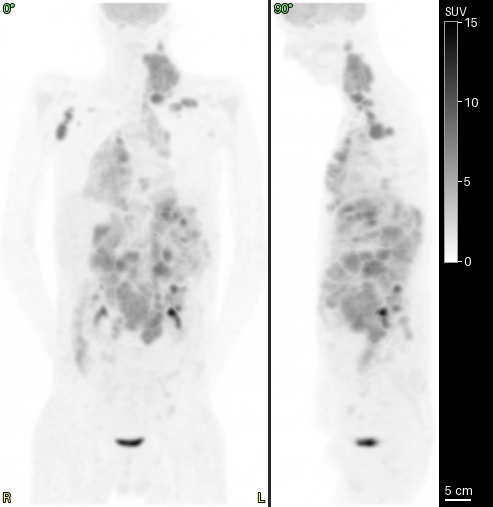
18F-FDG PET projections (MIP), front view first, scale to SUV 15.
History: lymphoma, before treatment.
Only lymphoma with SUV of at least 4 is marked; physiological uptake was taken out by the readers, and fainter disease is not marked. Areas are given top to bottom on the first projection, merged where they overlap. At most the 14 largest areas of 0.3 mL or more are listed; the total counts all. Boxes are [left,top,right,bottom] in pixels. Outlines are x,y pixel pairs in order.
1. Outline [144,55,144,63,148,64,148,69,150,70,152,89,156,92,150,97,150,101,152,103,162,103,164,95,158,92,163,89,170,91,171,85,176,85,178,75,174,72,172,65,164,55]: from the neck to the thoracic inlet, on the left, 72 mL, SUVmax 7.7.
2. Outline [182,99,179,105,173,105,176,112,183,105,196,107,196,101]: at the level of the lower neck and thoracic inlet, on the left, 5.3 mL, SUVmax 6.0.
3. Outline [71,109,64,113,66,120,60,123,60,126,56,129,56,137,58,139,66,137,66,124,72,119]: in the axilla, on the right, 16 mL, SUVmax 7.8.
4. Box [116,149,128,165]: at the level of the chest, on the right, 7.8 mL, SUVmax 6.7.
5. Box [104,167,126,177]: from the chest to the diaphragm, on the right, 5.2 mL, SUVmax 5.1.
6. Outline [166,199,163,203,156,205,156,209,159,212,158,213,158,222,154,223,154,231,156,233,165,231,162,226,165,222,166,223,174,223,175,221,179,221,180,227,188,225,188,219,185,219,180,214,180,209,174,208,174,199]: at the level of the abdomen, on the left, 67 mL, SUVmax 8.0.
7. Outline [102,225,94,229,94,243,98,245,103,237,107,237,108,246,105,247,100,245,98,247,96,253,98,254,92,257,92,267,99,267,104,273,109,274,106,277,108,285,116,285,118,283,118,274,123,271,130,272,128,279,136,279,138,277,138,269,136,268,138,265,131,267,128,264,138,263,140,253,138,251,128,251,117,259,116,255,112,254,112,250,118,247,120,233,116,233,112,239,108,236,112,227]: at the level of the abdomen, on the right, 137 mL, SUVmax 7.7.
8. Box [190,231,198,239]: in the spleen, 3.4 mL, SUVmax 5.1.
9. Outline [152,239,152,261,154,264,152,265,152,279,154,281,152,285,158,291,158,280,161,277,170,279,174,272,166,264,174,259,174,255,170,249,161,249,160,243,156,239]: at the level of the abdomen, on the left, 77 mL, SUVmax 8.3.
10. Outline [124,281,115,289,108,287,108,297,115,297,120,302,120,311,124,314,124,319,126,320,124,327,126,329,134,331,138,329,139,325,142,326,144,330,142,331,142,341,147,345,162,335,164,305,160,302,160,300,162,295,154,293,156,300,154,301,154,308,151,311,148,302,152,297,152,291,144,285,138,285,140,292,135,293,130,288,130,283]: at the level of the abdomen, on both sides of the midline, 244 mL, SUVmax 7.6.
Total metabolic tumour volume: 635 mL. SUVmax 8.3. Tumour above and below the diaphragm.
Histology: Hodgkin lymphoma.